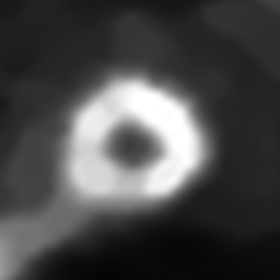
Tc-99m MIBI myocardial perfusion SPECT at rest, CZT camera.
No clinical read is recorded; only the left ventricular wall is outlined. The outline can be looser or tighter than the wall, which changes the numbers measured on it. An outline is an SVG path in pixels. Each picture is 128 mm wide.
On short-axis slices the anterior wall is at the top and the septum on the left; the apex points right on the vertical and up on the horizontal long axis.
Apical short-axis slice.
Wall outline M121 70H139L155 79H165L197 100L202 121L214 140V154L201 174L175 201L163 203L153 211H132L121 203H85L60 181V119L74 100Z; cavity M124 135L140 137V157L119 155V140Z.
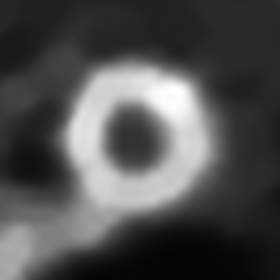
Short axis, mid-ventricle.
Wall outline M122 57H149L164 66L185 67L200 78L219 114L218 168L197 195L185 198L163 214L96 213L84 203L59 148L65 105L74 96L86 70L107 66Z; cavity M118 119L145 122L158 144L148 160L126 161L117 153L114 124Z.
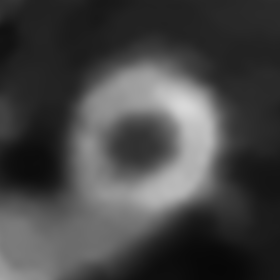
Short axis, basal third.
Wall outline M134 60L175 62L225 109V139L218 152L217 170L201 192L166 216H105L88 203L74 184L71 127L78 105L97 78Z; cavity M125 121H150L162 133V151L144 172H127L109 158V141Z.
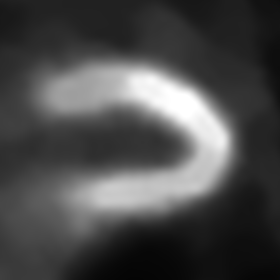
Vertical long-axis slice.
Wall outline M145 56L157 57L210 90L225 108L240 145L230 177L203 200L176 212L72 217L59 209H48L40 194V180L45 176L61 174L68 168L96 173L112 163L172 160L178 155L177 138L149 121H51L36 108L35 84L54 70L67 69L79 60Z.
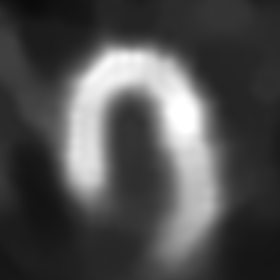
Horizontal long axis.
Wall outline M109 40H150L166 53L178 54L191 68L196 85L213 103V127L219 135L218 182L224 195L218 203L217 227L185 257H170L161 248L163 221L169 213L163 200V165L146 108L136 100H124L114 110L113 181L107 204L94 212H78L70 204L71 196L64 184L65 164L53 136L60 122V89L90 52Z.
Outlined in 3D, the left ventricular wall measures 280 mL.